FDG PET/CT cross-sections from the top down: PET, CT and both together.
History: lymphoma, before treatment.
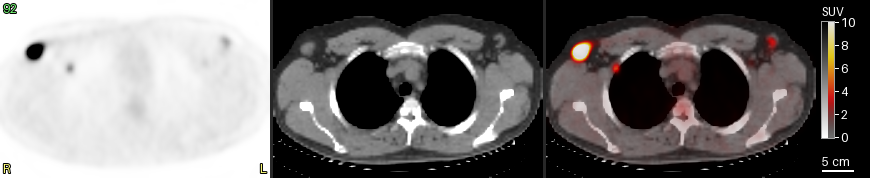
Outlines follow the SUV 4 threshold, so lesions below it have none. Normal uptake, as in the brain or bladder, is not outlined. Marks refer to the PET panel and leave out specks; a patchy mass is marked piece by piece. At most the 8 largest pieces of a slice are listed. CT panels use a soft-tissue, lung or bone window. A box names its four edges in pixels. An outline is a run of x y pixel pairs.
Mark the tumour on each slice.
Slice 92, chest: tumour in the axilla, on the right, box left=25, top=43, right=45, bottom=60, SUVmax 31.2.
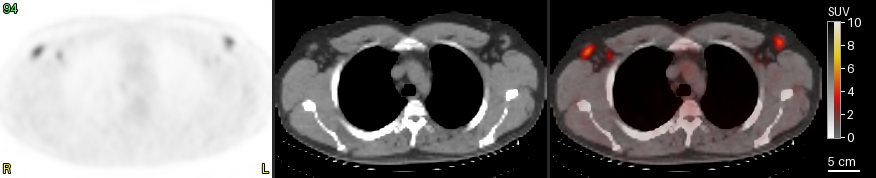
Slice 94, chest: tumour in the axilla, on the right, box left=35, top=48, right=42, bottom=55, SUVmax 5.8; in the axilla, on the left, box left=227, top=40, right=232, bottom=45, SUVmax 4.9.
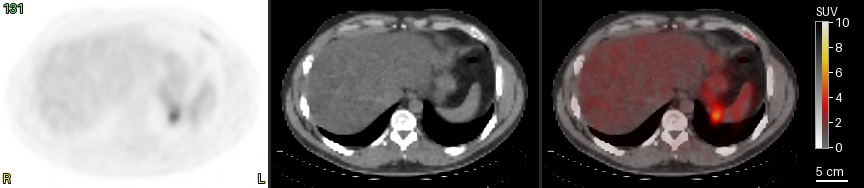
Slice 131, diaphragm: tumour on the left, box left=170, top=110, right=178, bottom=120, SUVmax 5.6.
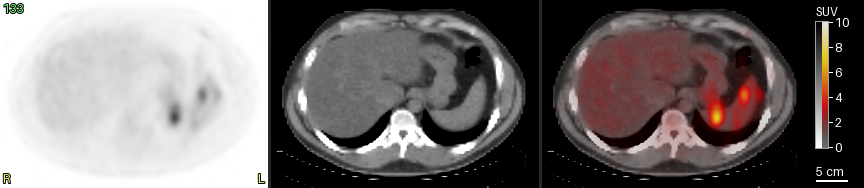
Slice 133, abdomen: tumour on the left, box left=170, top=105, right=180, bottom=125, SUVmax 7.2; in the spleen, box left=198, top=90, right=205, bottom=100, SUVmax 5.3.
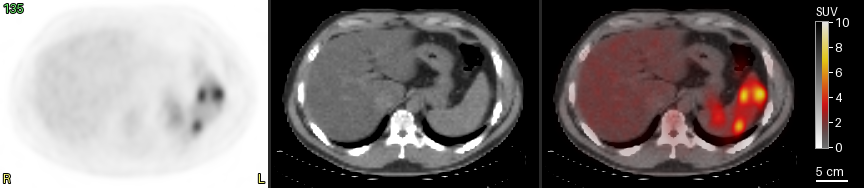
Slice 135, abdomen: tumour in the spleen, box left=193, top=120, right=203, bottom=133, SUVmax 6.7; in the spleen, outline 211 85 209 88 201 88 198 91 199 103 205 103 210 96 214 103 220 103 223 100 223 88 220 85, SUVmax 8.0.
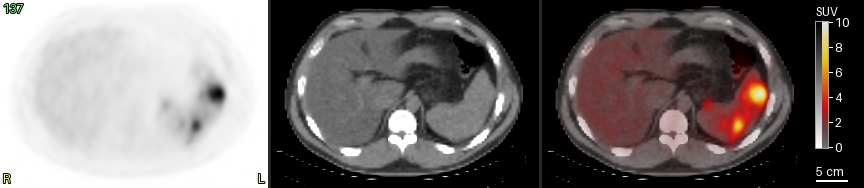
Slice 137, abdomen: tumour in the spleen, box left=190, top=118, right=203, bottom=135, SUVmax 7.7; in the spleen, outline 208 83 205 92 200 97 213 105 223 105 225 90 223 86 218 83, SUVmax 10.1.
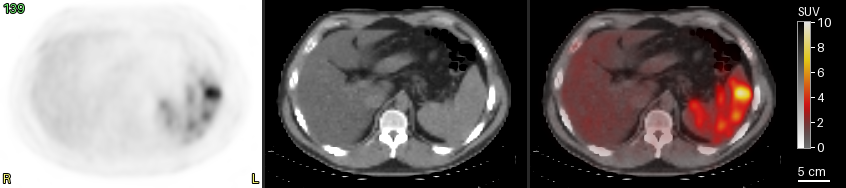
Slice 139, abdomen: tumour in the spleen, box left=187, top=120, right=197, bottom=130, SUVmax 4.9; in the spleen, box left=190, top=95, right=192, bottom=103, SUVmax 4.3; in the spleen, box left=202, top=80, right=222, bottom=105, SUVmax 9.2; in the spleen, box left=202, top=108, right=212, bottom=120, SUVmax 5.7.
On these slices: tumour from the chest to the abdomen, mostly in the spleen and the axilla, on both sides, SUVmax 31.2.
Tissue diagnosis: follicular lymphoma.